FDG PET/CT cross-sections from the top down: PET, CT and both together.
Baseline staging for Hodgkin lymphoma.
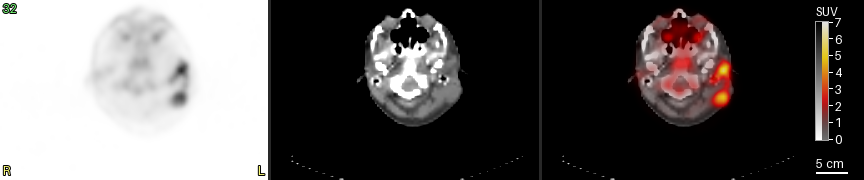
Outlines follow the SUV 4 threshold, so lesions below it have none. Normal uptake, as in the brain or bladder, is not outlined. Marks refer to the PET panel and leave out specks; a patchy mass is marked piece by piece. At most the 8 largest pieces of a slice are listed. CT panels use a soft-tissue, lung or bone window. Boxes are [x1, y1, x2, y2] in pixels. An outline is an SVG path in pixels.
Slice 32, neck:
- On the left, box [175, 95, 185, 102], SUVmax 4.8
- On the left, box [178, 65, 185, 75], SUVmax 5.8
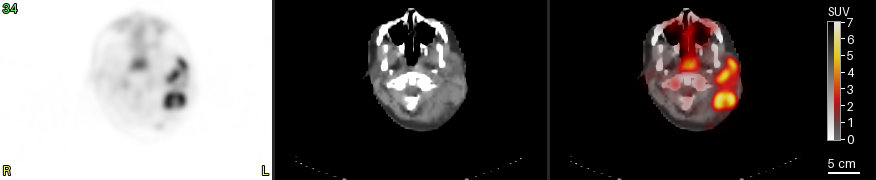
Slice 34, neck:
- On the left, box [165, 92, 185, 108], SUVmax 6.3
- On the left, box [167, 70, 180, 82], SUVmax 5.5
- On the left, box [180, 60, 187, 70], SUVmax 5.2
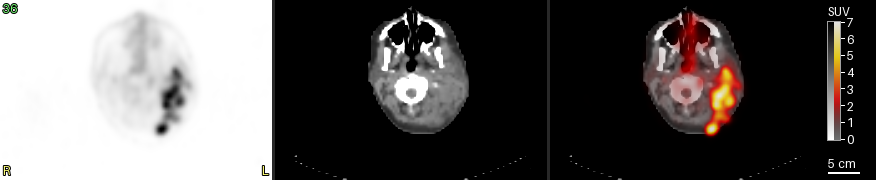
Slice 36, neck:
- On the left, box [157, 123, 167, 135], SUVmax 7.4
- On the left, outline M173 70L172 77L175 79V83L162 93V107L165 110H172L174 101L175 105H182L180 83L178 82L182 80V75L179 70Z, SUVmax 7.0
- On the left, box [167, 113, 172, 118], SUVmax 4.4
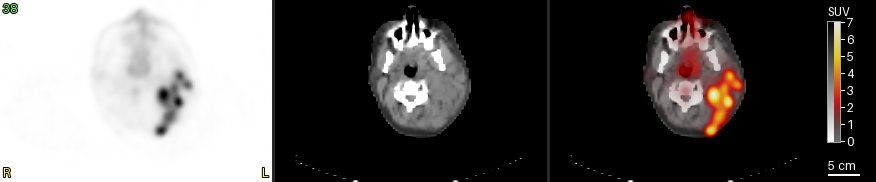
Slice 38, neck:
- On the left, box [157, 125, 167, 135], SUVmax 6.6
- On the left, outline M176 84L171 92L163 87L160 90V102L163 105L170 101L171 98L175 107L182 104V100L175 94L176 85Z, SUVmax 7.2
- On the left, box [165, 112, 175, 122], SUVmax 4.5
- On the left, box [177, 72, 182, 80], SUVmax 5.1
- On the left, box [185, 82, 190, 87], SUVmax 4.3
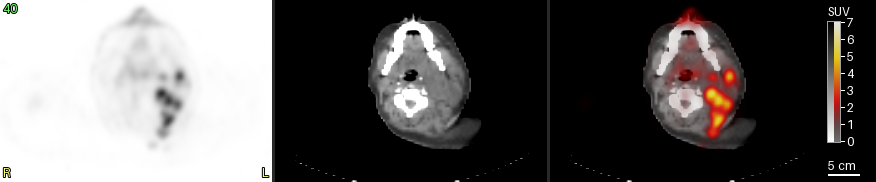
Slice 40, neck:
- On the left, outline M160 90L157 96L166 105L180 106L164 90Z, SUVmax 5.9
- On the left, box [165, 115, 172, 127], SUVmax 5.4
- On the left, box [177, 75, 182, 80], SUVmax 4.7
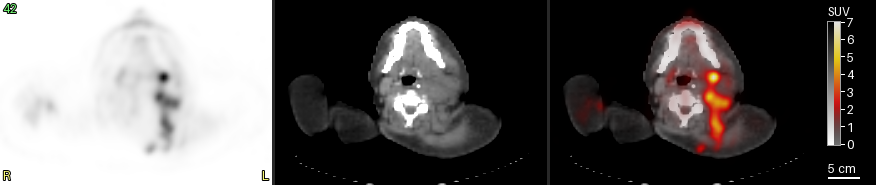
Slice 42, neck:
- On the left, outline M160 92L157 99L165 105H178L172 100H166Z, SUVmax 5.0
- On the left, box [160, 72, 167, 83], SUVmax 6.8
- On the left, box [162, 120, 170, 130], SUVmax 4.4
These slices show tumour at the level of the neck, on the left; the highest SUV on them is 7.4.